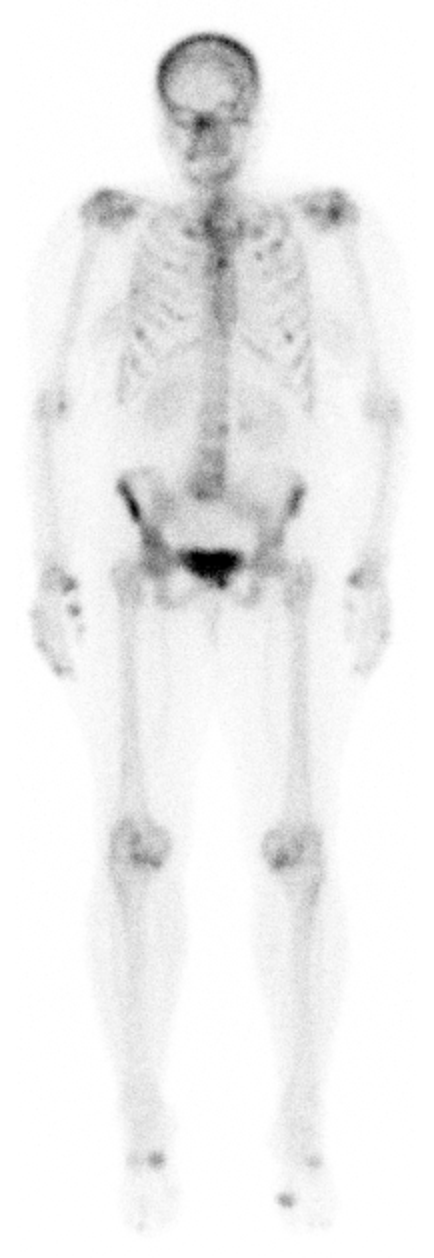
Anterior.
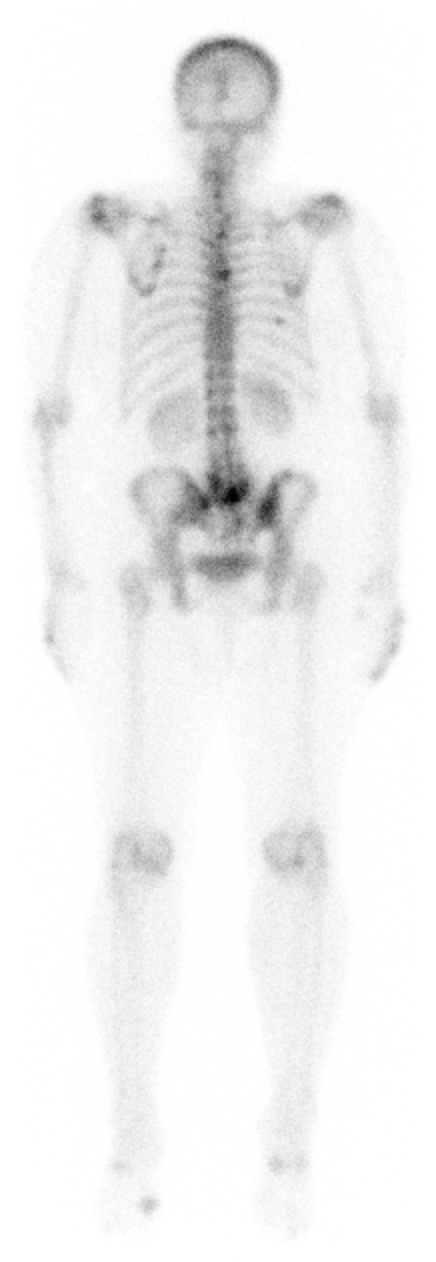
Posterior.
Bone scintigraphy of the whole body.
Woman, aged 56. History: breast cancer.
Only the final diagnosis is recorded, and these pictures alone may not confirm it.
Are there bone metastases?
Yes, bone metastases.